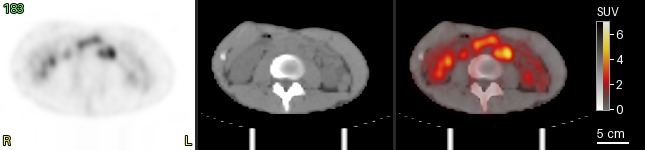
PET/CT with FDG, axial slices, top to bottom.
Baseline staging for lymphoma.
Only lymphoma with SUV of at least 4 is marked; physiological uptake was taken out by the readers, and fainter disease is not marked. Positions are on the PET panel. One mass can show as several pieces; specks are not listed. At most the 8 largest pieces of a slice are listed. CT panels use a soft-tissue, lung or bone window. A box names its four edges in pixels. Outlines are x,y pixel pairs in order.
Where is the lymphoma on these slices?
Slice 183, abdomen: tumour on the left, box left=100, top=47, right=115, bottom=58, SUVmax 6.2.
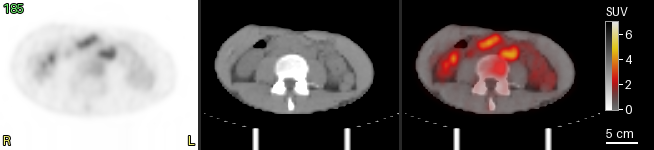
Slice 185, abdomen: tumour near the midline, box left=85, top=40, right=90, bottom=45, SUVmax 4.2; on the left, box left=103, top=52, right=113, bottom=58, SUVmax 4.3.
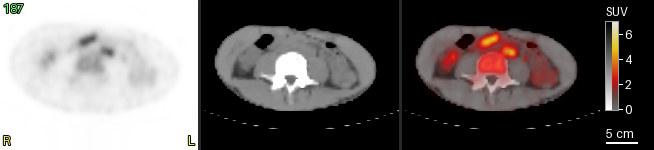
Slice 187, abdomen: tumour near the midline, box left=80, top=37, right=95, bottom=45, SUVmax 4.8; on the left, box left=106, top=50, right=113, bottom=55, SUVmax 4.6.
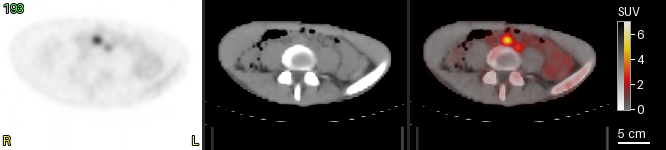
Slice 193, abdomen: tumour near the midline, box left=95, top=38, right=100, bottom=43, SUVmax 5.1.
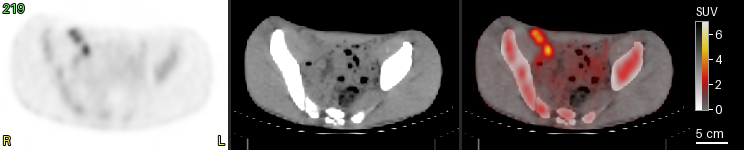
Slice 219, pelvis: tumour on the right, box left=83, top=47, right=88, bottom=55, SUVmax 5.1.
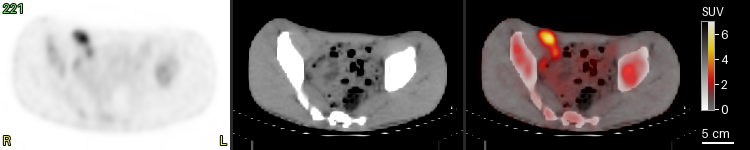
Slice 221, pelvis: tumour on the right, box left=75, top=32, right=88, bottom=42, SUVmax 6.5.
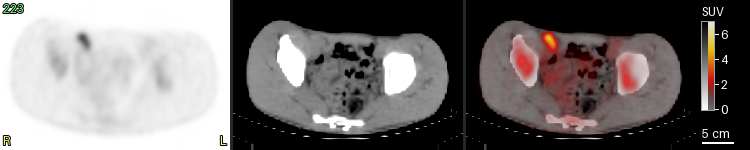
Slice 223, pelvis: tumour on the right, box left=80, top=35, right=88, bottom=45, SUVmax 5.1.
On these slices: tumour from the abdomen to the pelvis, on both sides, SUVmax 6.5.
Histology: Hodgkin lymphoma.